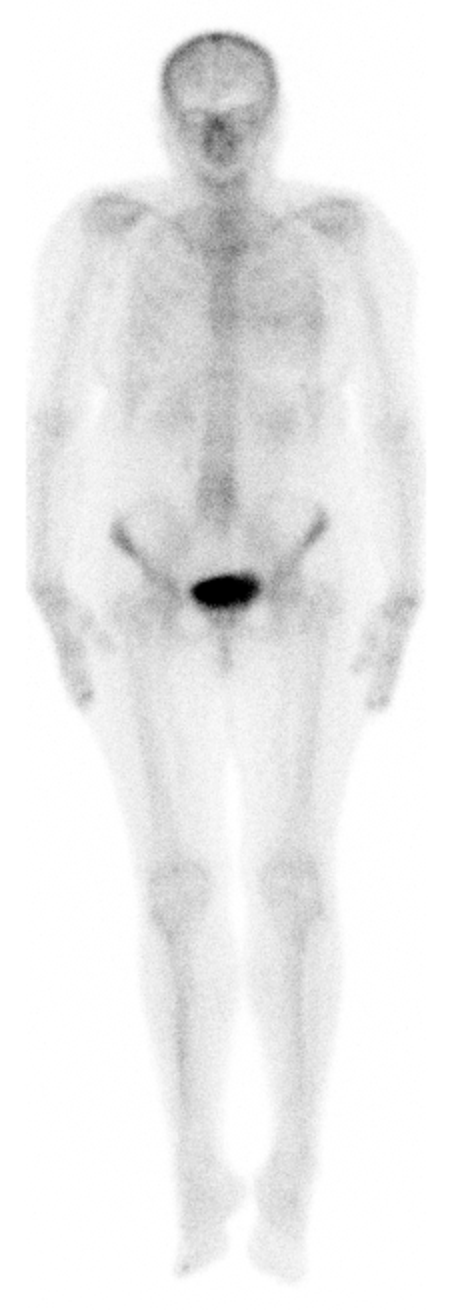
Anterior.
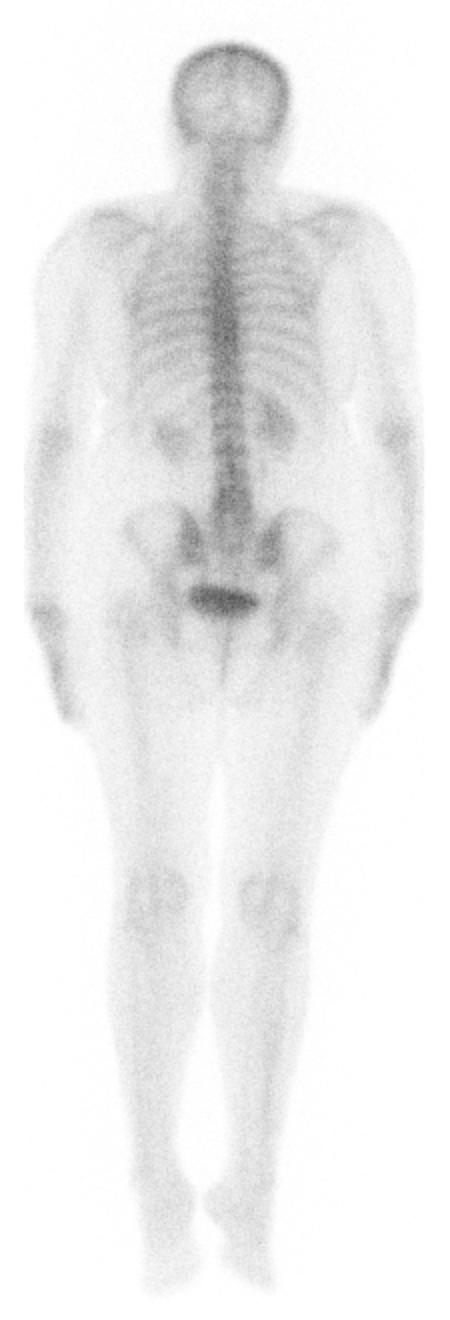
Posterior.
Bone scintigraphy of the whole body.
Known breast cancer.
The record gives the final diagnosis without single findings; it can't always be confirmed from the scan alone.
Conclusion: no bone metastases.